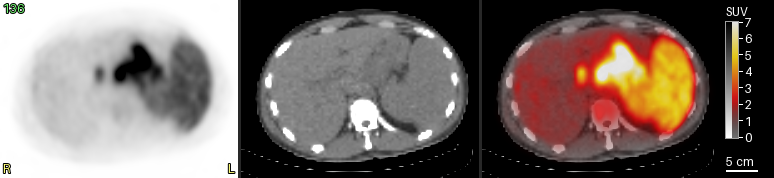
FDG PET/CT cross-sections from the top down: PET, CT and both together.
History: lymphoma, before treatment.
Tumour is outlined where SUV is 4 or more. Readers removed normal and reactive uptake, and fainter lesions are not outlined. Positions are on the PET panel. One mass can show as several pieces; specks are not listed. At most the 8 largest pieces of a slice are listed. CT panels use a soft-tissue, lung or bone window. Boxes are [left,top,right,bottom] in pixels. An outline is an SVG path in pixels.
Slice 136, abdomen:
- On the right, box [95,68,103,80], SUVmax 5.1
- Mainly on the left, crossing the midline, outline M133 43L130 46V54L113 68V82L118 85L131 83L148 100L151 108L160 105L158 99L162 98L163 110L169 113L176 110L180 124L187 123L192 128L208 105L210 80L203 56L192 45L181 43L173 51V69L167 78L163 66L155 61L148 48L143 43Z, SUVmax 9.9
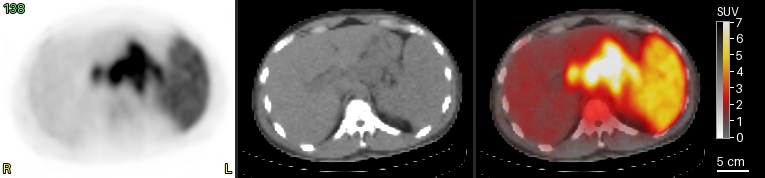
Slice 138, abdomen: tumour on both sides of the midline, mainly on the left, outline M133 40L127 44L125 54L111 65L102 68L96 65L92 69V79L96 83L104 78L113 88L129 83L138 95L145 92V87L151 80L160 94L162 107L180 122L183 128H189L203 112L208 94V74L200 53L184 40H178L170 51L172 69L167 73L140 43Z, SUVmax 9.5.
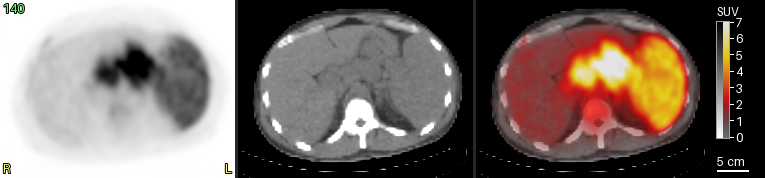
Slice 140, abdomen: tumour on both sides of the midline, mainly on the left, outline M178 40L177 46L170 48L168 56L172 64L171 74L139 45L128 43L121 55H116L111 60H101L97 64L95 80L104 83L108 88H114L121 78H124L135 90H140L144 85H153L160 100L175 114V120L187 128L195 122L205 107L208 74L200 61V53L190 43Z, SUVmax 9.0.
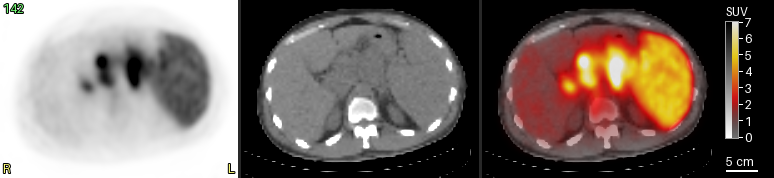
Slice 142, abdomen:
- On the right, box [83,80,93,92], SUVmax 5.4
- On both sides of the midline, mainly on the left, outline M168 35V46L158 51L156 62L153 58H147L138 48H125V54L121 58H112L107 53H100L95 58L98 82L112 88L115 85L113 69L121 65L133 90L145 80H151L165 107L183 125H190L205 108L203 102L208 95V73L205 71L203 58L190 43Z, SUVmax 9.5
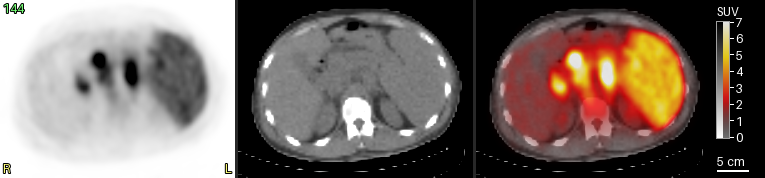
Slice 144, abdomen:
- On the right, box [77,78,90,93], SUVmax 6.4
- On the right, outline M98 50L92 54L90 65L97 71L98 83L112 89L113 64L102 50Z, SUVmax 11.4
- On the left, outline M128 55L122 61V76L128 88L135 90L144 76L140 74L138 59Z, SUVmax 10.0
- In the spleen, outline M161 35L160 46L156 50L150 51L155 59L147 69V76L157 97L183 125H187L203 107L205 76L203 66L187 43L174 35Z, SUVmax 5.9
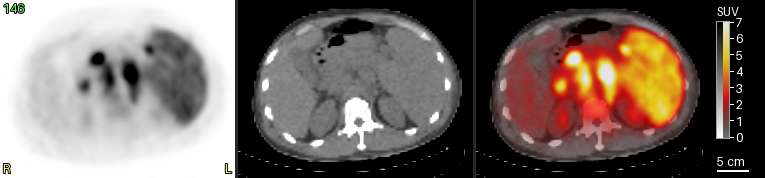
Slice 146, abdomen:
- On the right, box [80,80,90,93], SUVmax 5.9
- On the right, outline M98 50L90 56V65L100 69V80L105 87V92L112 93L115 87V71L105 53Z, SUVmax 11.4
- On the left, outline M158 33L155 36L160 42L156 45L145 46V52L156 58L157 62L144 73L134 60H123L120 68L122 79L130 89V100L134 103L138 99L140 84L146 78L157 89L162 96V102L175 114V117L187 123L195 117L200 106L195 99L205 92V78L200 71V61L187 43L170 33Z, SUVmax 10.2
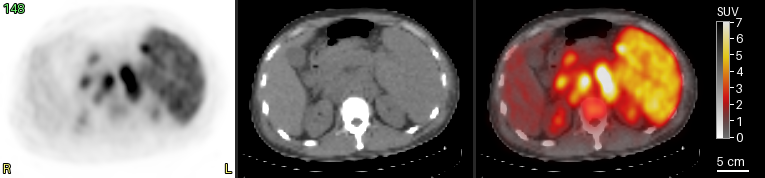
Slice 148, abdomen:
- On the right, box [80,78,90,88], SUVmax 5.4
- On the right, outline M105 73L102 76V87L97 94L98 100V101L104 93H109L115 87V76L112 73Z, SUVmax 7.8
- On the left, outline M154 34H166L198 60V74L202 80V88L194 98L200 102L198 108L186 120H180L172 112L168 108V100H160L158 90H154L150 82L142 84V94L134 102L126 94V86L120 80V66L126 64L136 74L146 66L148 68L152 64L150 58L142 54L140 46L150 40Z, SUVmax 10.9
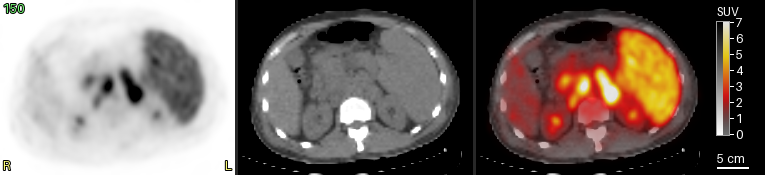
Slice 150, abdomen:
- On the right, box [85,77,93,85], SUVmax 4.8
- On the right, box [95,98,100,105], SUVmax 4.3
- On the right, box [100,75,115,95], SUVmax 8.4
- On the left, outline M121 70L120 79L125 87L127 99L137 105L145 97L143 86L133 79L127 70Z, SUVmax 10.8
- In the spleen, outline M148 35L147 56L150 59V66L147 69V76L143 80L146 82L151 80L158 90L162 91V96L170 109L185 122L198 109L200 76L198 64L188 56L182 45H172L168 41L170 38L167 35L154 37Z, SUVmax 6.0
These slices show tumour at the level of the abdomen, partly in the spleen, on both sides; the highest SUV on them is 11.4.
Histology: DLBCL (diffuse large B-cell lymphoma).